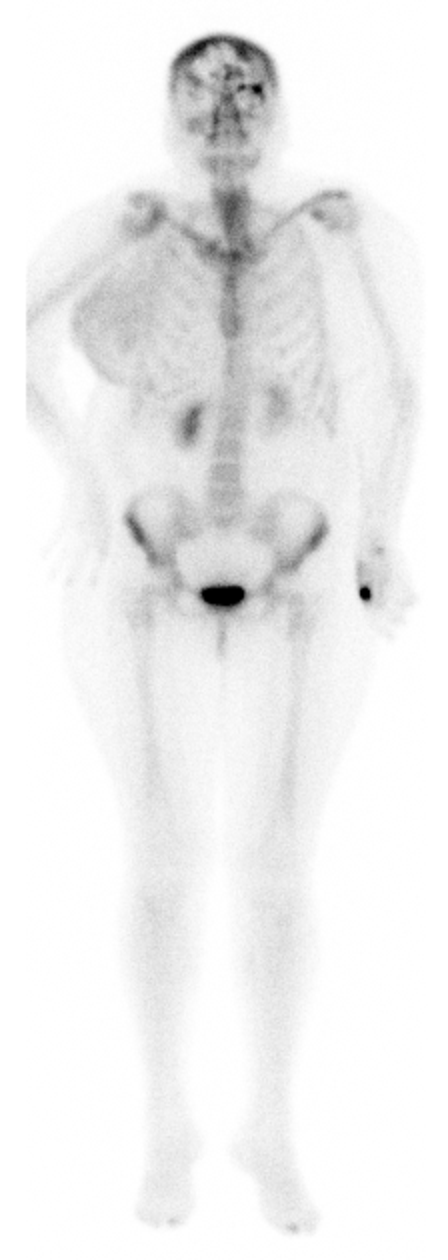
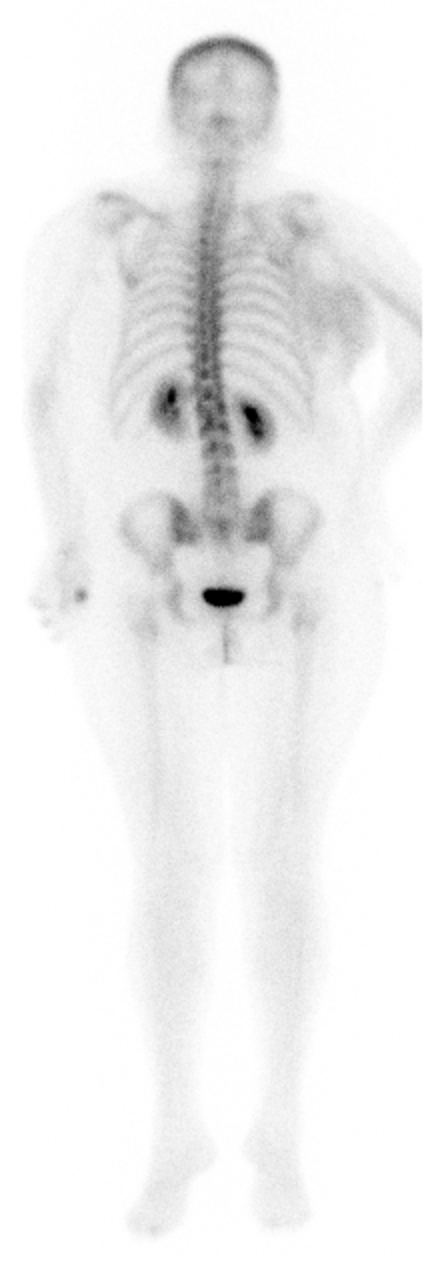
Planar whole-body bone scan, 99mTc-MDP.
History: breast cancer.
Anterior and posterior views.
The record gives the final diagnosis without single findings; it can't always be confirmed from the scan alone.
Nuclear physician's diagnosis: bone metastases.